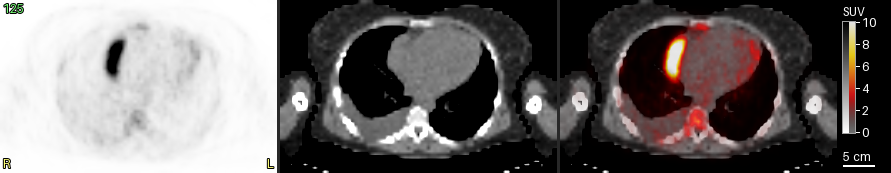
PET/CT with FDG, axial slices, top to bottom.
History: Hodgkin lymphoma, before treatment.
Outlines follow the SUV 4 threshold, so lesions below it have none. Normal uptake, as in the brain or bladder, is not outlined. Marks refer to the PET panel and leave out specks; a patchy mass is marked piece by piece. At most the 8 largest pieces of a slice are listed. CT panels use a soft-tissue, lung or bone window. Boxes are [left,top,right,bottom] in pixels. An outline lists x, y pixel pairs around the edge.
Slice 125, chest: tumour on the right, outline [122, 36, 110, 44, 107, 61, 103, 65, 111, 80, 120, 76, 120, 59, 127, 44], SUVmax 16.5.
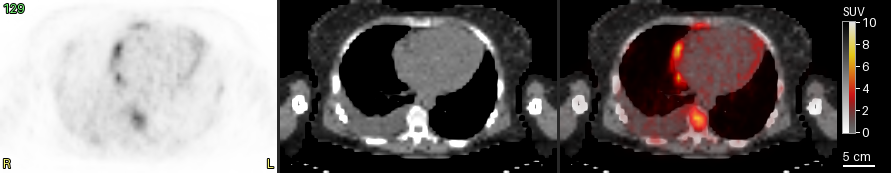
Slice 129, chest:
- On the right, box [113,43,123,60], SUVmax 7.7
- On the right, box [117,73,120,83], SUVmax 6.6
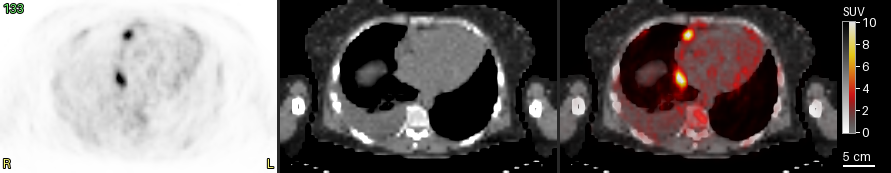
Slice 133, chest:
- On the right, box [117,70,127,90], SUVmax 13.5
- On the right, box [123,30,133,40], SUVmax 12.6
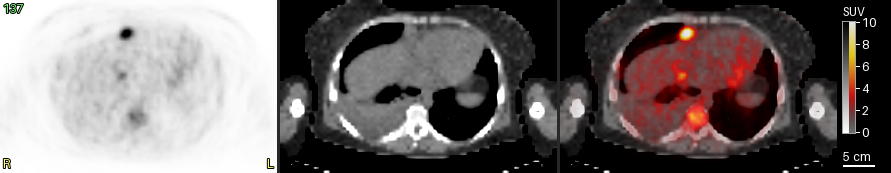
Slice 137, diaphragm:
- On the right, box [117,73,127,80], SUVmax 6.1
- On the right, box [120,27,133,40], SUVmax 12.6
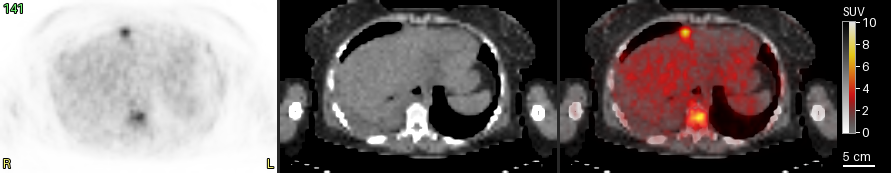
Slice 141, diaphragm: tumour on the right, box [120,27,130,40], SUVmax 8.4.
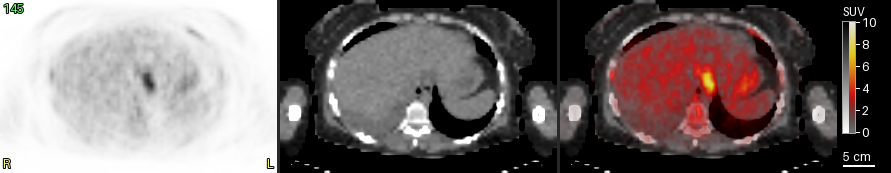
Slice 145, diaphragm: tumour on the left, outline [138, 70, 144, 89, 153, 93, 157, 89, 154, 75, 149, 70, 141, 73], SUVmax 8.7.
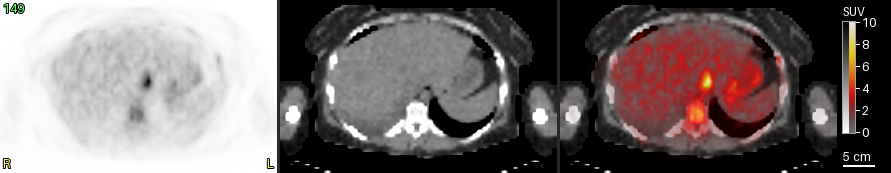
Slice 149, diaphragm: tumour on the left, box [140,73,154,90], SUVmax 10.3.
On these slices: tumour from the chest to the diaphragm, on both sides, SUVmax 16.5.